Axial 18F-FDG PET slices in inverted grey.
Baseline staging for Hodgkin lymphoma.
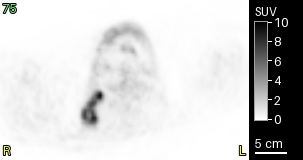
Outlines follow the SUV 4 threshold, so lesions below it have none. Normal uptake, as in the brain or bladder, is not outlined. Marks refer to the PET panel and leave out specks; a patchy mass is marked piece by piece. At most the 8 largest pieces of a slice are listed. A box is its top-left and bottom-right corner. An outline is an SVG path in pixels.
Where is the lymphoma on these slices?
Slice 75, neck: tumour on the right, outline M95 91L81 110V118L87 124L97 123L94 108L98 102L104 99L102 92Z, SUVmax 10.0.
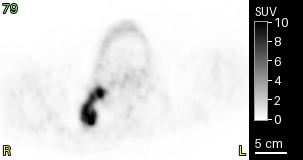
Slice 79, neck: tumour on the right, outline M95 86L81 105V121L87 127H93L97 123V110L94 108V103L98 99H104L107 92L101 86Z, SUVmax 13.9.
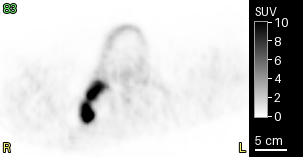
Slice 83, neck: tumour on the right, outline M97 79L91 82L86 90V98L79 107V116L84 124H91L96 116L91 107V103L104 93L105 89L109 88L104 81Z, SUVmax 18.0.
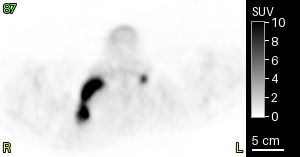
Slice 87, lower neck and thoracic inlet: tumour on the right, outline M92 76L81 87V100L76 112V121L79 124L89 121L91 98L106 86L101 76Z, SUVmax 16.1; on the left, box (139, 74), (147, 84), SUVmax 8.1.
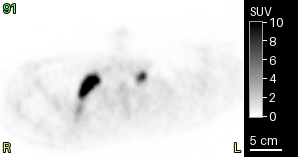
Slice 91, lower neck and thoracic inlet: tumour on the right, outline M90 73L81 82L79 98L82 101L102 83L98 73Z, SUVmax 13.3; on the left, box (137, 71), (147, 84), SUVmax 8.5.
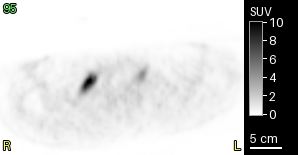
Slice 95, lower neck and thoracic inlet: tumour on the right, box (81, 74), (97, 91), SUVmax 10.8; on the left, box (140, 71), (145, 79), SUVmax 4.6.
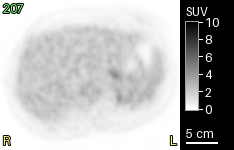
Slice 207, diaphragm: tumour on the left, box (112, 74), (119, 79), SUVmax 4.7.
These slices show tumour from the neck to the diaphragm, on both sides; the highest SUV on them is 18.0.